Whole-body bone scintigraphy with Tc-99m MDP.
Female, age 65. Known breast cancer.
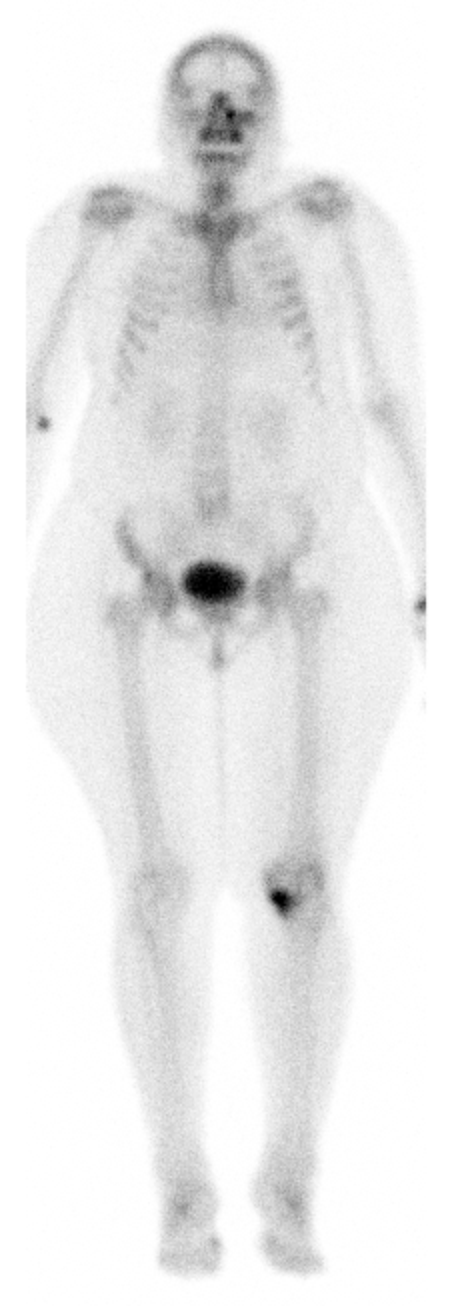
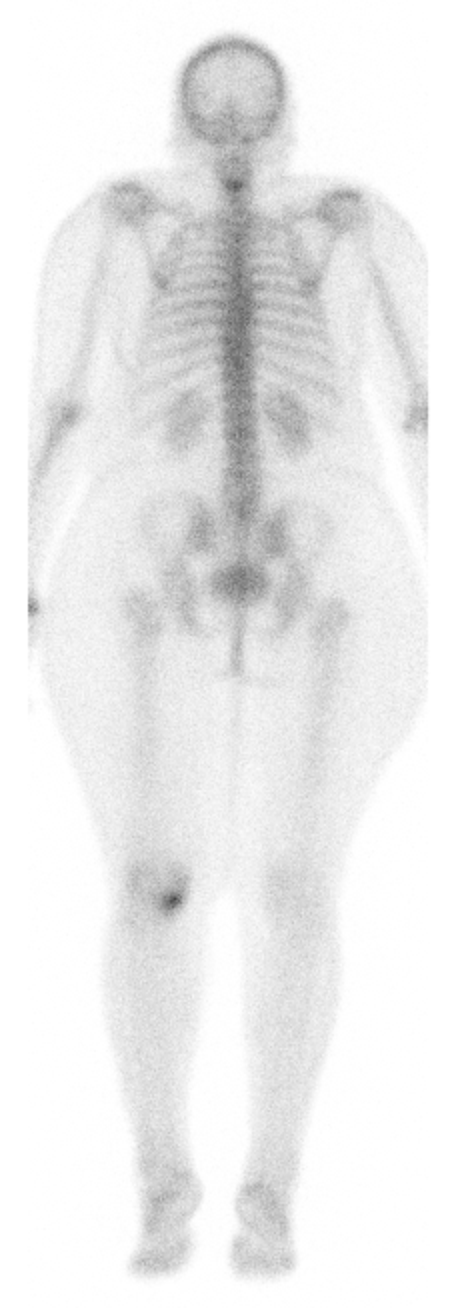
Anterior and posterior views.
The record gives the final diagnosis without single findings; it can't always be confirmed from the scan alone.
Diagnosis: no bone metastases.